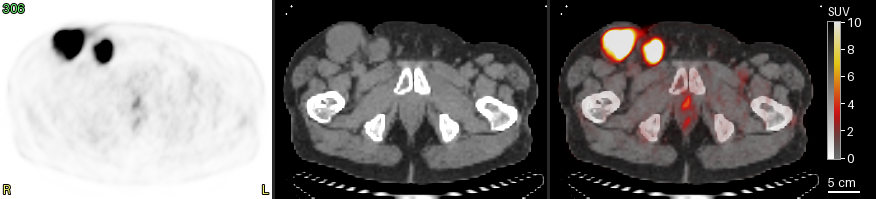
FDG PET/CT cross-sections from the top down: PET, CT and both together.
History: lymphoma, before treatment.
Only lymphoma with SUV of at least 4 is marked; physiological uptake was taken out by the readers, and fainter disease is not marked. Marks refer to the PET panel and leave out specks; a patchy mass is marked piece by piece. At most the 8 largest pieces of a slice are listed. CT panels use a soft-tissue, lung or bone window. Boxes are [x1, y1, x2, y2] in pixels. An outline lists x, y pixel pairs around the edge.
{"slice": 306, "level": "pelvis", "tumour": [{"place": "in the groin or lower iliac region, on the right", "outline": [62, 28, 53, 34, 51, 43, 53, 50, 64, 61, 73, 61, 81, 53, 89, 34, 83, 28], "suv_max": 18.5}, {"place": "in the groin or lower iliac region, on the right", "outline": [103, 38, 92, 46, 97, 64, 108, 64, 114, 56, 114, 44, 108, 38], "suv_max": 20.4}]}
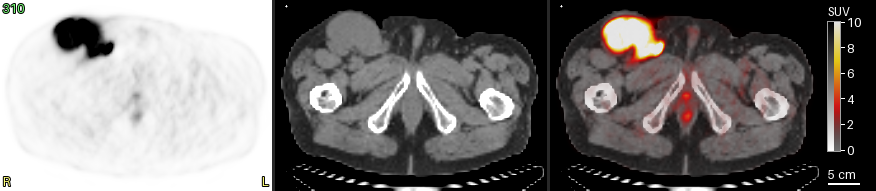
{"slice": 310, "level": "pelvis", "tumour": [{"place": "in the groin or lower iliac region, on the right", "outline": [64, 18, 53, 27, 53, 40, 64, 53, 71, 53, 82, 46, 84, 58, 88, 61, 101, 56, 109, 56, 112, 53, 114, 41, 104, 39, 101, 23, 91, 18], "suv_max": 22.8}]}
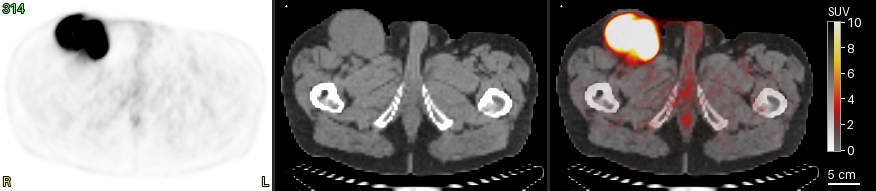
{"slice": 314, "level": "pelvis", "tumour": [{"place": "in the groin or lower iliac region, on the right", "outline": [74, 13, 61, 18, 53, 32, 58, 47, 66, 53, 74, 53, 77, 59, 101, 61, 109, 51, 107, 26, 99, 18, 91, 18, 84, 13], "suv_max": 18.8}]}
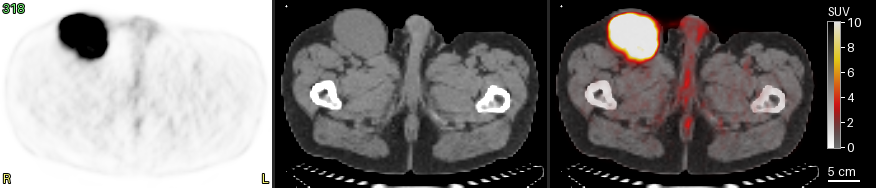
{"slice": 318, "level": "thighs", "tumour": [{"place": "in the groin or lower iliac region, on the right", "outline": [74, 13, 61, 18, 58, 24, 58, 39, 67, 51, 72, 51, 76, 55, 76, 58, 82, 61, 96, 61, 107, 53, 109, 28, 98, 15], "suv_max": 23.3}]}
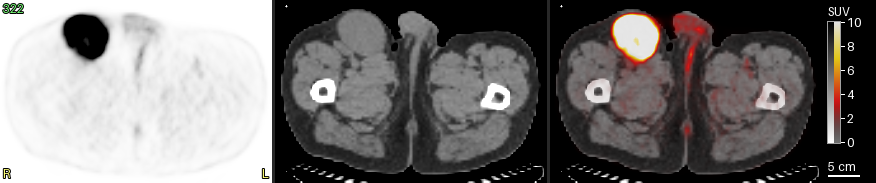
{"slice": 322, "level": "thighs", "tumour": [{"place": "in the groin or lower iliac region, on the right", "outline": [79, 13, 66, 18, 61, 35, 66, 45, 82, 61, 96, 61, 107, 50, 109, 28, 98, 15], "suv_max": 20.4}]}
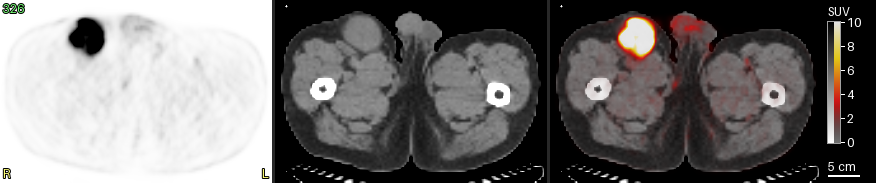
{"slice": 326, "level": "thighs", "tumour": [{"place": "in the groin or lower iliac region, on the right", "outline": [79, 18, 76, 21, 76, 27, 69, 33, 69, 46, 89, 58, 94, 58, 104, 48, 104, 26, 96, 18], "suv_max": 19.1}]}
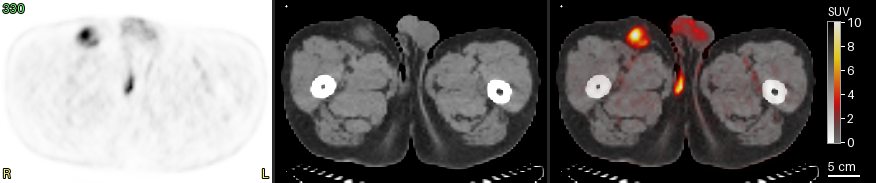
{"slice": 330, "level": "thighs", "tumour": [{"place": "in the groin or lower iliac region, on the right", "outline": [84, 28, 76, 37, 87, 46, 96, 46, 99, 41, 96, 38, 92, 40, 94, 34, 92, 29], "suv_max": 10.8}]}
These slices show tumour from the pelvis to the thighs, in the groin or lower iliac region, on the right; the highest SUV on them is 23.3.
Histology: diffuse large B-cell lymphoma.